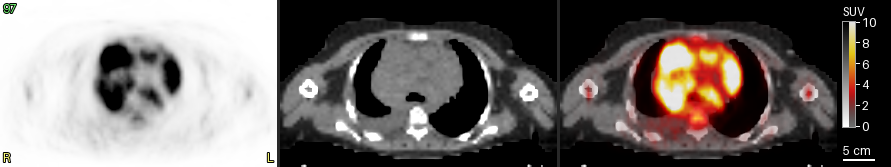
Axial 18F-FDG PET/CT slices; each shows PET in inverted grey, CT and fused PET/CT.
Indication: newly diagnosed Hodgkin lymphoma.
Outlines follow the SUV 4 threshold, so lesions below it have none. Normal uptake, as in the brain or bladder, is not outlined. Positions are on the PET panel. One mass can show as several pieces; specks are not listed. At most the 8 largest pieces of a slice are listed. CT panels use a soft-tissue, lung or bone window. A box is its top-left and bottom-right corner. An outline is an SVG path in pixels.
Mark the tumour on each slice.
Slice 97, chest: tumour in the mediastinum, on both sides of the midline, outline M114 40L100 51L97 61L93 92L97 100L108 114L126 117L133 110L127 99L135 90L145 107L163 110L164 98L160 91L152 83H142L139 87L134 72L142 64L155 67L160 72L164 90L171 97L180 90V64L177 58L158 43L152 50L141 47L135 50L122 40Z, SUVmax 17.5.
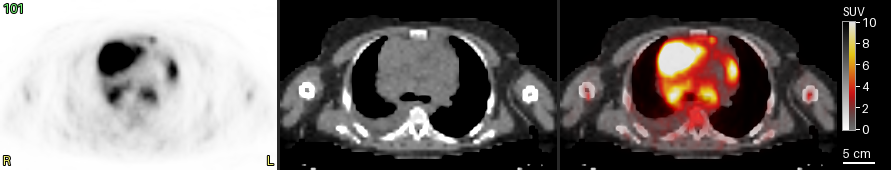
Slice 101, chest: tumour mainly on the right, crossing the midline, outline M108 40L97 54V73L103 85V95L116 110L123 96L133 90V77L127 74L140 66L147 56V48L136 40L128 43L126 40Z, SUVmax 18.4; in the mediastinum, on the left, outline M142 83L137 91V104L142 100L152 107L157 102V91L152 83Z, SUVmax 9.4; on the left, box (147, 37), (157, 43), SUVmax 6.1; on the left, outline M167 56L164 66L167 69V83H176L180 71Z, SUVmax 10.4.
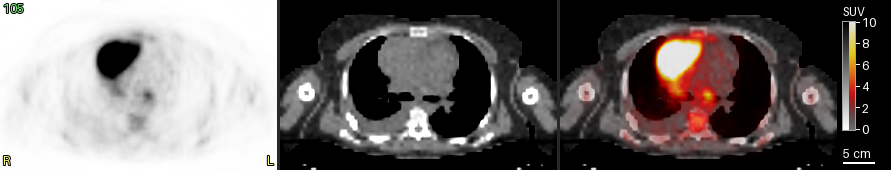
Slice 105, chest: tumour on the right, outline M108 40L97 51V73L101 80L107 82L115 97H125L127 94L120 88L123 80L120 78L133 70L144 52V45L139 40Z, SUVmax 17.0; in bone, near the midline, box (134, 33), (140, 37), SUVmax 4.4; in the mediastinum, on the left, box (144, 90), (154, 103), SUVmax 7.5.
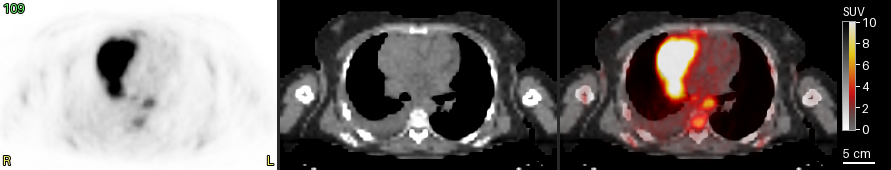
Slice 109, chest: tumour on the right, outline M135 33L131 37L104 40L97 51V76L111 100H123L127 96L123 79L130 73V65L140 49Z, SUVmax 17.3; in the mediastinum, on the left, outline M147 96L139 104L144 111L158 101Z, SUVmax 6.5.
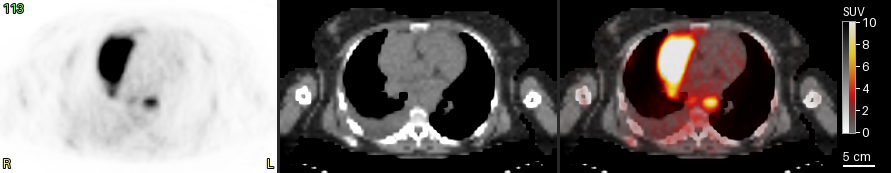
Slice 113, chest: tumour on the right, outline M111 33L100 44L97 73L111 101L123 83L130 55L137 41L132 33Z, SUVmax 17.9; in the mediastinum, near the midline, box (130, 97), (137, 103), SUVmax 4.6; in the mediastinum, on the left, box (144, 96), (160, 110), SUVmax 9.6.
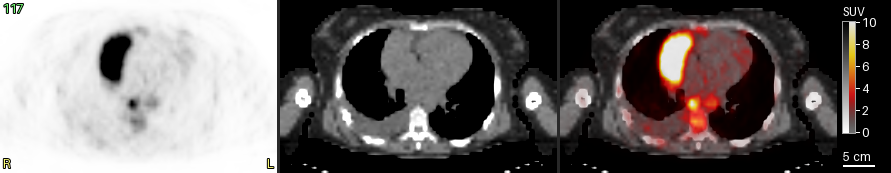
Slice 117, chest: tumour on the right, outline M115 33L104 40L100 48V75L111 90L120 86L123 63L133 46V37L129 33Z, SUVmax 16.8; in the mediastinum, near the midline, box (127, 96), (140, 110), SUVmax 10.8; in the mediastinum, on the left, box (147, 100), (157, 106), SUVmax 4.8.
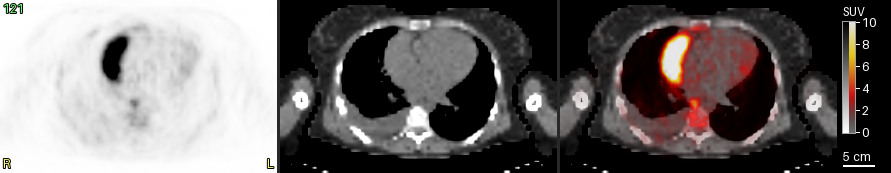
Slice 121, chest: tumour on the right, outline M118 33L107 41L100 58V69L108 83H123L120 75L123 67L120 64L130 46V37L126 33Z, SUVmax 18.0; in the mediastinum, near the midline, box (130, 100), (137, 110), SUVmax 5.9.
On these slices: tumour at the level of the chest, partly in the mediastinum, on both sides, SUVmax 18.4.